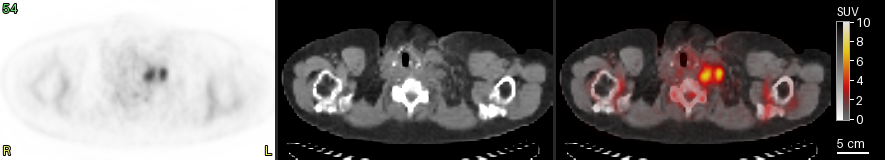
PET/CT with FDG, axial slices, top to bottom.
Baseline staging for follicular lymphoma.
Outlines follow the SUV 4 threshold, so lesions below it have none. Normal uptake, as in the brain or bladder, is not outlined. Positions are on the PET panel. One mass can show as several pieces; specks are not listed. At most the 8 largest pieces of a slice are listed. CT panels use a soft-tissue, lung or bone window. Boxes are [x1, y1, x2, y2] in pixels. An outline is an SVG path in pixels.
Slice 54, neck:
- On the left, box [143, 69, 155, 84], SUVmax 7.2
- On the left, box [158, 69, 168, 81], SUVmax 7.4
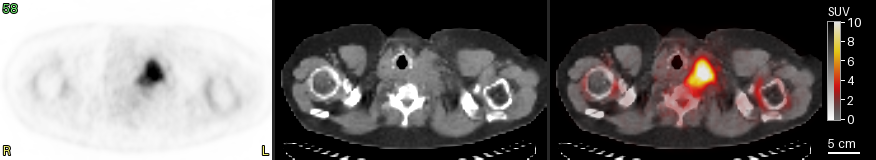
Slice 58, lower neck and thoracic inlet: tumour on the left, outline M152 58L145 61V67L137 77V85L140 89H152L156 84L165 81L163 67Z, SUVmax 11.3.
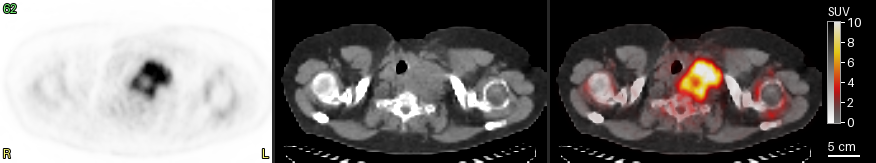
Slice 62, lower neck and thoracic inlet: tumour on the left, outline M150 59L140 67L137 75L132 77L130 82V91L141 94L145 99H155L158 88L167 87L173 78L170 69L159 61Z, SUVmax 12.2.
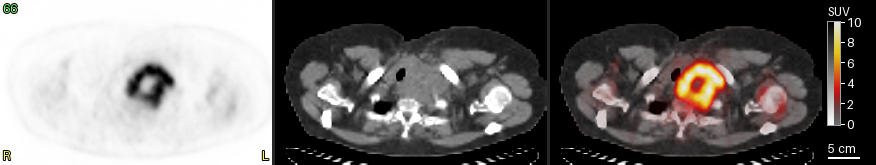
Slice 66, lower neck and thoracic inlet: tumour mainly on the left, crossing the midline, outline M146 64H158L174 80V86L164 90L162 102L156 108L146 106L138 98H130L126 90L128 80Z, SUVmax 11.4.
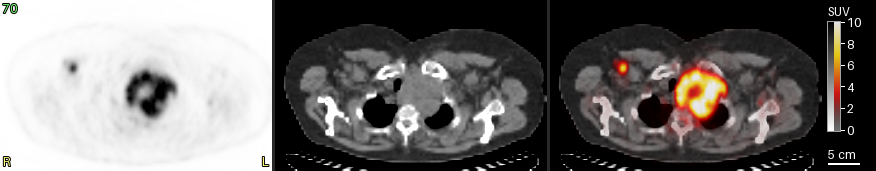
Slice 70, lower neck and thoracic inlet:
- On the right, box [69, 64, 76, 74], SUVmax 8.3
- Mainly on the left, crossing the midline, outline M143 69L130 77V82L125 90L127 96L125 98L130 107L136 105L145 117L154 120L160 117L168 96L178 91L170 77Z, SUVmax 12.9
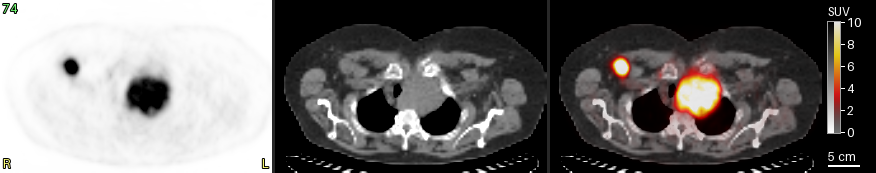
Slice 74, chest:
- On the right, box [64, 59, 79, 76], SUVmax 16.3
- In the mediastinum, mainly on the left, crossing the midline, outline M145 74L136 76L127 87L125 99L127 109H135L145 117H155L168 106L170 84L162 76Z, SUVmax 14.7
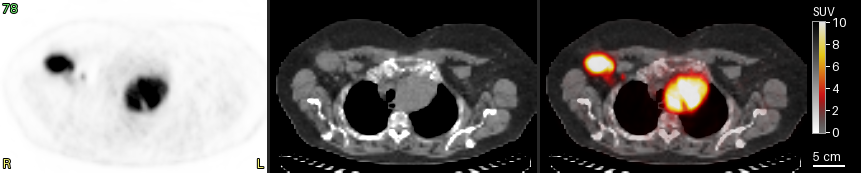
Slice 78, chest:
- In the axilla, on the right, outline M52 53L46 56L43 63L46 65V71L52 74H70L74 70V62L68 56Z, SUVmax 13.7
- In the mediastinum, on the left, outline M138 76L125 89V107L130 112H152L163 103L168 93V82L162 76Z, SUVmax 13.9
These slices show tumour from the neck to the chest, partly in the mediastinum, on both sides; the highest SUV on them is 16.3.